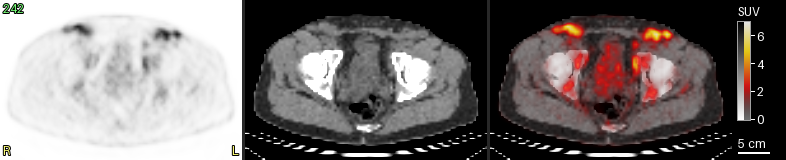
PET/CT with FDG, axial slices, top to bottom.
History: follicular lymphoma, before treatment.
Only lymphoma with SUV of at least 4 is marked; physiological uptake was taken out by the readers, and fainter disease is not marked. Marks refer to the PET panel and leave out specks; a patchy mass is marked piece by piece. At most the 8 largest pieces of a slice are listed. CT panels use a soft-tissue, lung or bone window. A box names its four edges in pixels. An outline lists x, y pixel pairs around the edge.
Slice 242, pelvis:
- On the right, box left=74, top=25, right=89, bottom=35, SUVmax 6.3
- On the left, box left=143, top=59, right=148, bottom=69, SUVmax 4.6
- On the left, box left=155, top=30, right=171, bottom=40, SUVmax 6.4
- On the left, box left=173, top=31, right=181, bottom=38, SUVmax 6.3
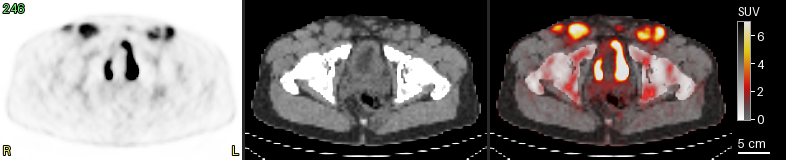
Slice 246, pelvis:
- In the groin or lower iliac region, on the right, box left=79, top=23, right=97, bottom=38, SUVmax 9.0
- In the groin or lower iliac region, on the left, box left=148, top=33, right=160, bottom=38, SUVmax 6.7
- In the groin or lower iliac region, on the left, box left=166, top=28, right=173, bottom=40, SUVmax 8.3
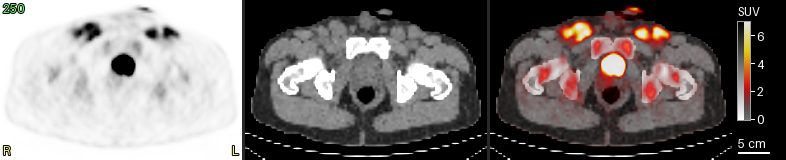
Slice 250, pelvis:
- In the groin or lower iliac region, on the right, outline [87, 23, 82, 28, 75, 30, 74, 35, 78, 38, 85, 33, 87, 40, 91, 41, 102, 32, 96, 23], SUVmax 8.8
- In the groin or lower iliac region, on the left, box left=145, top=28, right=158, bottom=38, SUVmax 7.8
- In the groin or lower iliac region, on the left, box left=163, top=28, right=178, bottom=38, SUVmax 9.0
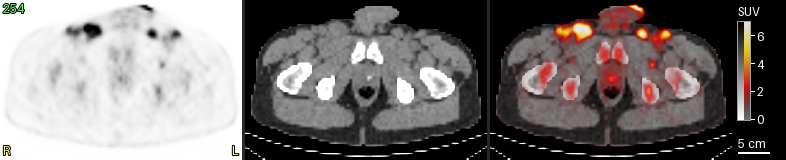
Slice 254, pelvis:
- In the groin or lower iliac region, on the right, outline [87, 23, 82, 28, 72, 30, 67, 27, 66, 32, 78, 36, 83, 32, 90, 38, 102, 35, 102, 29, 98, 25], SUVmax 10.1
- In the groin or lower iliac region, on the left, box left=148, top=30, right=155, bottom=38, SUVmax 8.2
- In the groin or lower iliac region, on the left, box left=171, top=30, right=181, bottom=38, SUVmax 6.1
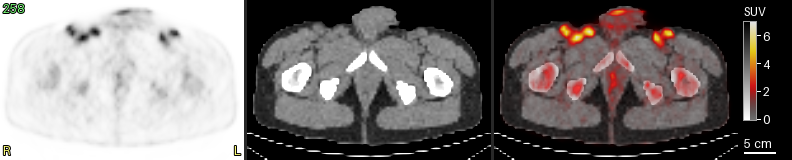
Slice 258, pelvis:
- In the groin or lower iliac region, on the right, box left=66, top=26, right=76, bottom=36, SUVmax 5.7
- In the groin or lower iliac region, on the right, outline [92, 28, 84, 36, 79, 36, 79, 40, 85, 41, 90, 33, 98, 36, 99, 31], SUVmax 6.9
- In the groin or lower iliac region, on the left, box left=160, top=33, right=165, bottom=41, SUVmax 5.7
- In the groin or lower iliac region, on the left, box left=170, top=30, right=178, bottom=36, SUVmax 5.8
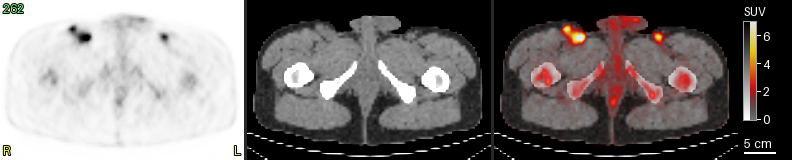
Slice 262, pelvis:
- In the groin or lower iliac region, on the right, outline [72, 25, 68, 30, 76, 34, 79, 43, 86, 43, 93, 39, 88, 33, 77, 33, 76, 26], SUVmax 9.8
- In the groin or lower iliac region, on the left, box left=160, top=33, right=168, bottom=41, SUVmax 6.9
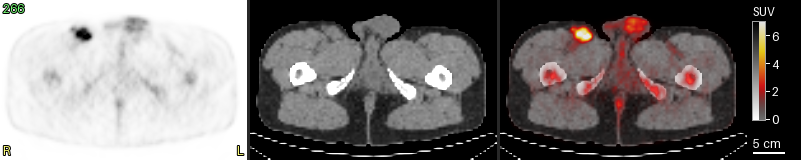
Slice 266, thighs: tumour in the groin or lower iliac region, on the right, box left=76, top=28, right=92, bottom=41, SUVmax 9.1.
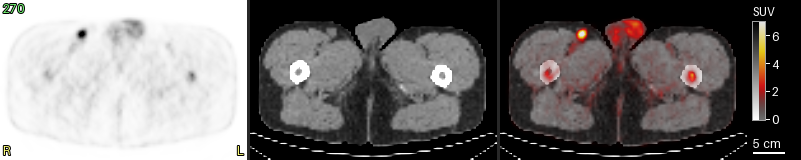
Slice 270, thighs: tumour in the groin or lower iliac region, on the right, box left=79, top=30, right=87, bottom=38, SUVmax 9.5.
On these slices: tumour from the pelvis to the thighs, mostly in the groin or lower iliac region, on both sides, SUVmax 10.1.